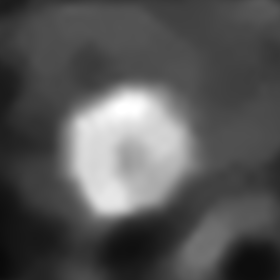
Tc-99m MIBI myocardial perfusion SPECT at rest, CZT camera.
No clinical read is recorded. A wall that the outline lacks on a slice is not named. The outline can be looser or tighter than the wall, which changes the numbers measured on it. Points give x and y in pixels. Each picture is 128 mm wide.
Short axis, apical third.
Anterior wall at x=130, y=107, lateral wall at x=171, y=148, inferior wall at x=130, y=192 and septum at x=88, y=148.
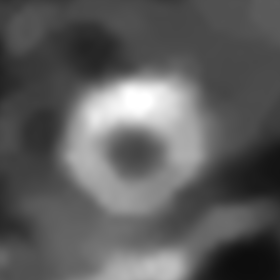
Short axis, mid-ventricle.
Anterior wall at x=137, y=98, lateral wall at x=187, y=143, inferior wall at x=136, y=198 and septum at x=84, y=144.
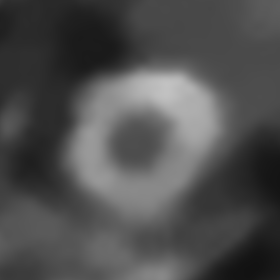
Basal short-axis slice.
Anterior wall at x=145, y=87, lateral wall at x=197, y=139, inferior wall at x=145, y=197 and septum at x=90, y=140.
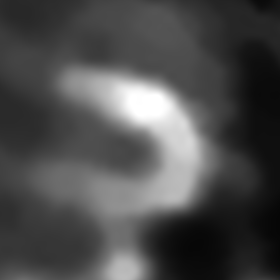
Vertical long axis.
Anterior wall at x=134, y=98, apex at x=183, y=142 and inferior wall at x=135, y=198.
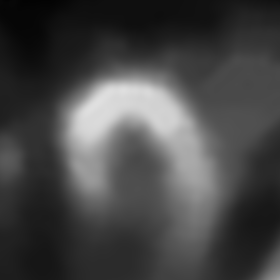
Horizontal long axis.
Apex at x=133, y=96, lateral wall at x=186, y=143 and septum at x=85, y=142.